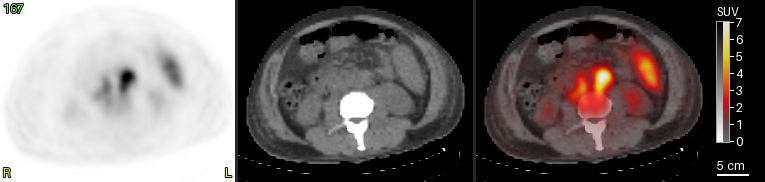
PET/CT with FDG, axial slices, top to bottom.
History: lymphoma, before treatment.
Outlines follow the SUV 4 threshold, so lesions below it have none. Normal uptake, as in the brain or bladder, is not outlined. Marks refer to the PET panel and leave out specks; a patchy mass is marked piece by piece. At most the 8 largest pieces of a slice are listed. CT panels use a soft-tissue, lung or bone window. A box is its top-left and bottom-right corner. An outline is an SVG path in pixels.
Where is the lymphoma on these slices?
Slice 167, abdomen: tumour on the left, box (120, 70), (135, 92), SUVmax 7.8; on the left, outline M168 62L164 67L172 73V79L177 83L175 65Z, SUVmax 4.6.
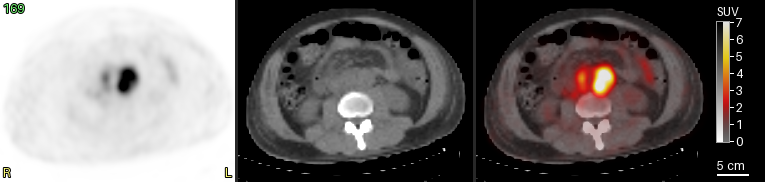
Slice 169, abdomen: tumour on the left, outline M123 67L120 70L117 89L123 95L133 89L138 81V74L132 67Z, SUVmax 9.6.
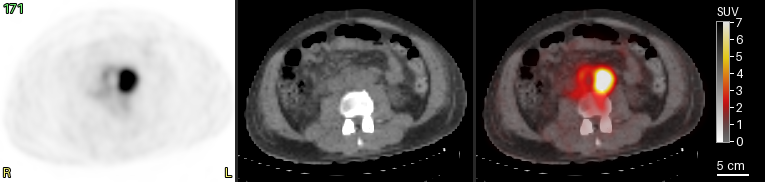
Slice 171, abdomen: tumour on the left, outline M127 67L117 74V89L127 95L135 89L138 76Z, SUVmax 10.0.
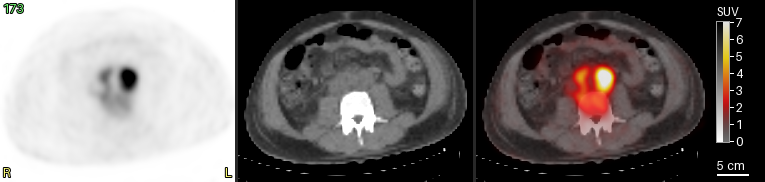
Slice 173, abdomen: tumour on the right, box (102, 72), (108, 80), SUVmax 4.3; on the left, box (120, 67), (138, 92), SUVmax 9.1.
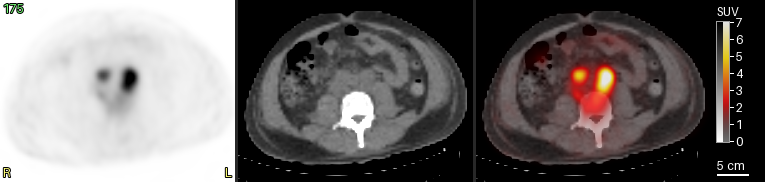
Slice 175, abdomen: tumour on the right, box (100, 72), (108, 80), SUVmax 5.2; on the left, box (122, 67), (138, 92), SUVmax 8.0.
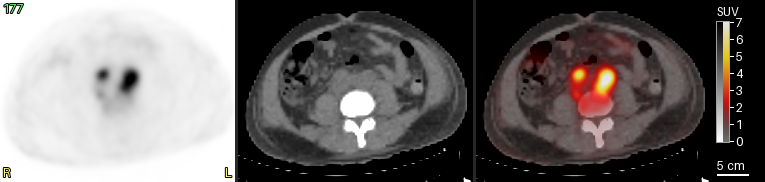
Slice 177, abdomen: tumour on the right, box (97, 70), (108, 80), SUVmax 6.1; on the left, box (120, 70), (138, 92), SUVmax 7.8.
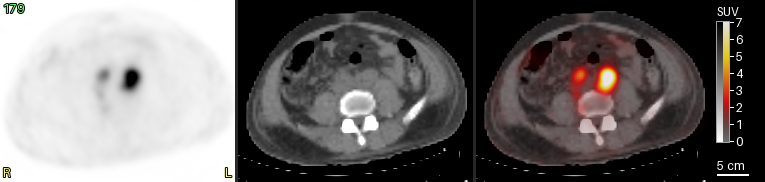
Slice 179, abdomen: tumour on the left, box (122, 70), (140, 90), SUVmax 8.8.
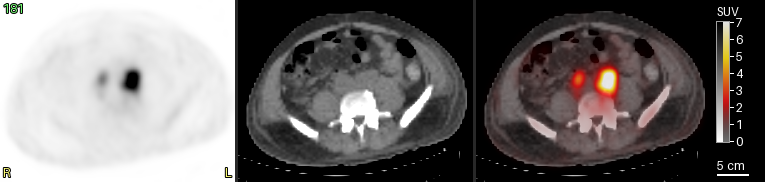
Slice 181, pelvis: tumour on the left, box (122, 70), (140, 92), SUVmax 9.3.
On these slices: tumour from the abdomen to the pelvis, on both sides, SUVmax 10.0.
Tissue diagnosis: diffuse large B-cell lymphoma.